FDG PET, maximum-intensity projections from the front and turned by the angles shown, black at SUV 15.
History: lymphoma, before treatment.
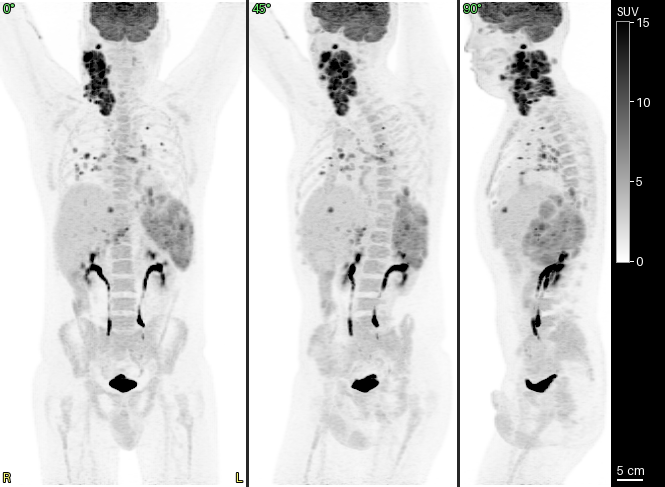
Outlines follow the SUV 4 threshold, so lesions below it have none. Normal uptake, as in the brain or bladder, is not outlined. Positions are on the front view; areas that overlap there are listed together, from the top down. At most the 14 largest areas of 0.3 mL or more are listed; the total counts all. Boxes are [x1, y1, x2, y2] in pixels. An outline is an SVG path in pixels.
1. Outline M97 44L95 50L83 51V56L81 57L83 67L91 79L83 86L85 92L83 97H86L89 102L92 99L94 104L100 107V113L103 116H110L116 104V97L110 89V80L106 77L112 72V65L106 63V56L102 51L97 50L102 48V44Z: from the neck to the thoracic inlet, on the right, 228 mL, SUVmax 28.3.
2. Box [146, 127, 150, 130]: at the level of the chest, on the left, 0.3 mL, SUVmax 15.0.
3. Box [140, 145, 146, 157]: at the level of the chest, on the left, 1.5 mL, SUVmax 8.3.
4. Box [73, 148, 77, 153]: at the level of the chest, on the right, 0.7 mL, SUVmax 7.5.
5. Box [83, 153, 89, 160]: at the level of the chest, on the right, 1.4 mL, SUVmax 12.9.
6. Box [94, 154, 108, 162]: at the level of the chest, on the right, 1.6 mL, SUVmax 11.7.
7. Outline M122 155L119 158L116 157L113 163H118L119 160H125L132 164L139 163L134 157Z: in the mediastinum, near the midline, 3.2 mL, SUVmax 10.6.
8. Box [91, 165, 102, 171]: at the level of the chest, on the right, 1.7 mL, SUVmax 9.6.
9. Box [75, 166, 79, 172]: at the level of the chest, on the right, 0.7 mL, SUVmax 7.2.
10. Box [75, 175, 79, 180]: at the level of the chest, on the right, 0.3 mL, SUVmax 5.6.
11. Outline M152 186L144 189L146 194L142 196V204L148 207L143 213L144 215L140 217L141 223L150 237L148 240L154 241L159 249L168 251L175 266L185 270L191 261V248L189 247L193 245V225L187 216L189 213L187 207L180 201L170 200L169 204L165 207L166 209L158 214L157 212L162 208L161 206L167 197L159 194L153 198Z: in the spleen, 327 mL, SUVmax 11.0.
12. Box [108, 207, 114, 214]: at the level of the diaphragm, on the right, 1.6 mL, SUVmax 12.2.
13. Outline M129 224L125 228L120 226L116 230L118 231L115 234L110 233L109 234L114 236L111 240L104 239L106 245L113 242L114 246L120 245V239H119L126 237V233L130 230L128 227L129 225Z: at the level of the abdomen, near the midline, 7.5 mL, SUVmax 13.8.
14. Box [102, 230, 108, 233]: at the level of the abdomen, on the right, 0.5 mL, SUVmax 6.9.
TMTV 576 mL, highest SUV 28.3. Disease on both sides of the diaphragm.
Tissue diagnosis: Hodgkin lymphoma.